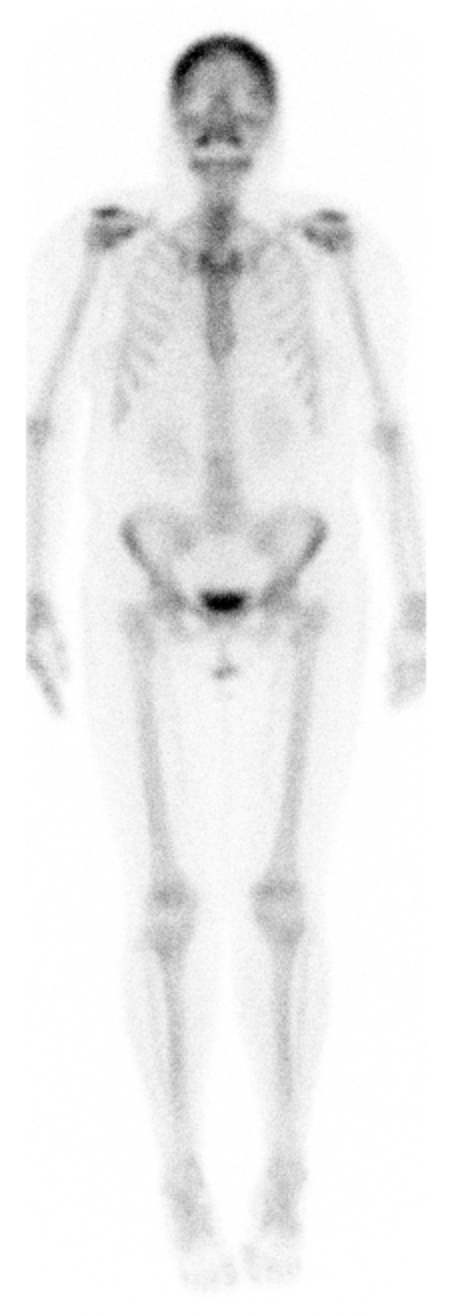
Anterior.
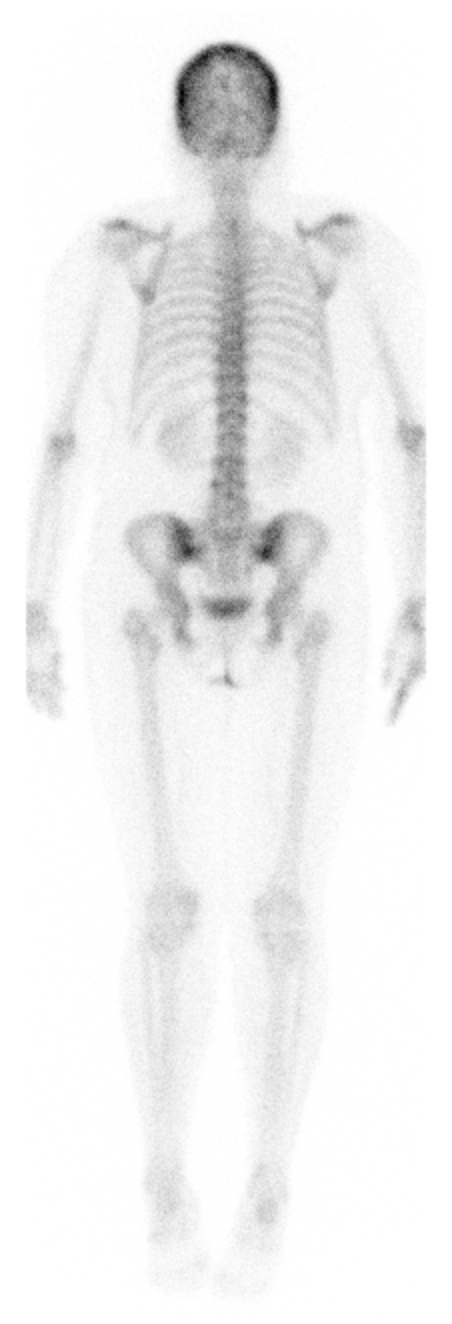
Posterior.
Whole-body bone scintigraphy with Tc-99m MDP.
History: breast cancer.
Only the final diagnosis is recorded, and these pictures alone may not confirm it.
{"views": ["anterior", "posterior"], "diagnosis": "no bone metastases"}